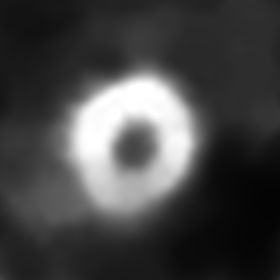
Myocardial perfusion SPECT with Tc-99m sestamibi at rest.
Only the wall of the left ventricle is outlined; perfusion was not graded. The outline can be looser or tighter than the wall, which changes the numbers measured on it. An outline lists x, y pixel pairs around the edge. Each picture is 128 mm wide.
On short-axis slices the anterior wall is at the top and the septum on the left; the apex points right on the vertical and up on the horizontal long axis.
Short axis, apical third.
Wall outline [148, 59, 188, 81, 209, 154, 195, 174, 155, 212, 135, 223, 97, 223, 75, 203, 72, 181, 50, 166, 48, 129, 55, 108, 67, 100, 74, 88, 94, 85, 120, 68]; cavity [130, 139, 140, 145, 140, 162, 134, 168, 126, 167, 116, 153, 117, 146].
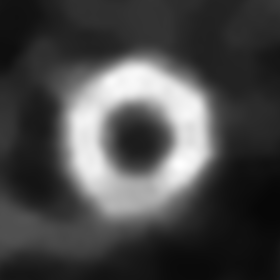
Mid-ventricular short-axis slice.
Wall outline [136, 51, 174, 57, 193, 68, 217, 101, 223, 129, 212, 172, 174, 220, 157, 222, 147, 230, 108, 230, 60, 171, 61, 147, 54, 116, 60, 108, 61, 96, 79, 76, 112, 57]; cavity [129, 114, 156, 122, 165, 135, 158, 154, 141, 166, 129, 164, 116, 153, 117, 123].
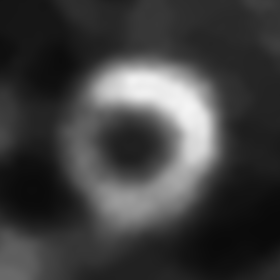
Basal short-axis slice.
Wall outline [113, 55, 172, 55, 193, 66, 220, 86, 219, 103, 226, 115, 222, 129, 226, 150, 213, 168, 212, 180, 173, 218, 160, 220, 133, 237, 114, 237, 97, 226, 88, 200, 67, 175, 62, 153, 68, 143, 65, 123, 79, 104, 87, 75]; cavity [111, 118, 145, 119, 156, 129, 164, 141, 164, 150, 148, 172, 120, 173, 103, 161, 102, 150, 94, 139, 99, 124].
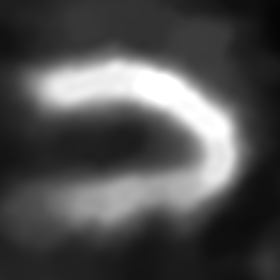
Vertical long axis.
Wall outline [110, 44, 201, 71, 237, 101, 252, 150, 243, 161, 235, 186, 217, 209, 186, 221, 154, 213, 141, 226, 115, 235, 84, 235, 40, 217, 35, 200, 44, 185, 99, 167, 116, 171, 136, 165, 166, 171, 177, 167, 189, 152, 185, 142, 176, 142, 166, 128, 143, 118, 106, 112, 64, 121, 33, 111, 21, 95, 19, 82, 27, 63, 47, 65].
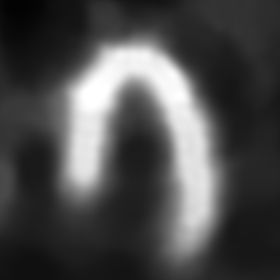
Horizontal long axis.
Wall outline [125, 30, 157, 33, 193, 72, 199, 91, 221, 118, 220, 153, 226, 162, 226, 194, 220, 223, 206, 252, 186, 266, 174, 263, 160, 246, 160, 187, 166, 165, 166, 137, 132, 92, 117, 115, 115, 152, 108, 163, 107, 187, 89, 205, 77, 207, 53, 181, 60, 140, 48, 124, 49, 94, 106, 36].
Outlined in 3D, the left ventricular wall measures 343 mL.